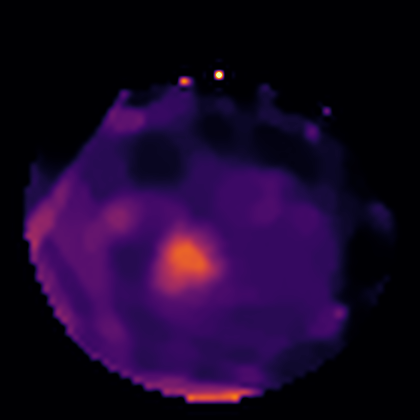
Myocardial perfusion SPECT with Tc-99m sestamibi.
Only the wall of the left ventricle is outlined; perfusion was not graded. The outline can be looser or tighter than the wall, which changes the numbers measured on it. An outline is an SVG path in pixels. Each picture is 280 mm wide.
The front of the chest is at the top and the patient's left on the right.
Transaxial slice 1 of 6, from the top down, 12 mm apart.
Wall outline M172 228H188L200 234L221 255V272L206 287L165 293L156 284V255Z.
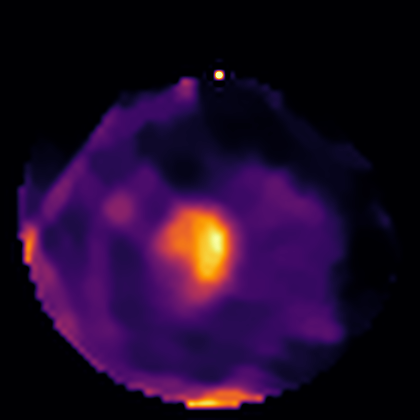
Slice 2.
Wall outline M177 204H218L239 225V266L231 281L200 305H189L182 299L174 284V273L158 257L152 244L162 219Z.
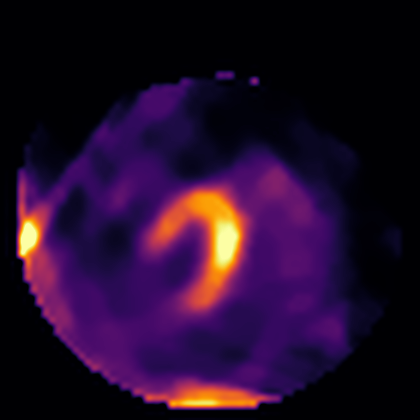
Slice 3.
Wall outline M207 180H224L243 198L251 213V236L245 243V260L231 293L212 311H184L180 307V291L198 272V261L204 254L197 236L189 233L170 251L146 250L144 237L158 210L180 188L200 186Z.
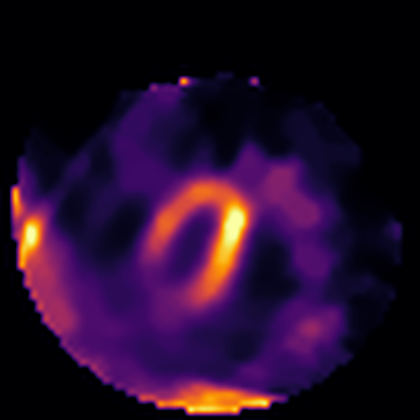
Slice 4.
Wall outline M189 180H230L257 201V218L251 225V236L245 243V254L233 284L215 303L200 311H189L182 305L180 285L204 260V249L216 224L213 210H194L173 248L161 261L148 263L144 259V243L150 236L156 207Z.
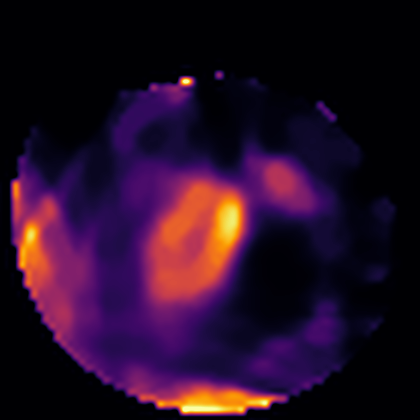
Slice 5.
Wall outline M189 174H206L249 192L251 218L245 225V242L227 273L226 285L216 289L203 303L154 305L144 284V243L156 213Z.
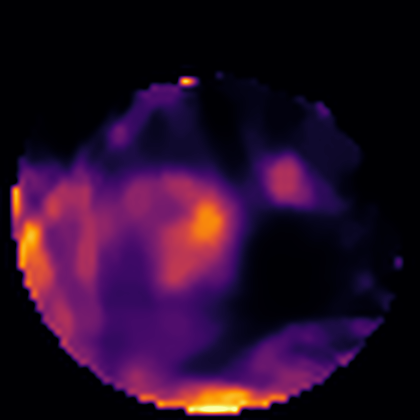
Slice 6.
Wall outline M196 186H212L233 207V242L225 257L203 279L171 293L156 278V220L179 208Z.
Outlined in 3D, the left ventricular wall measures 230 mL.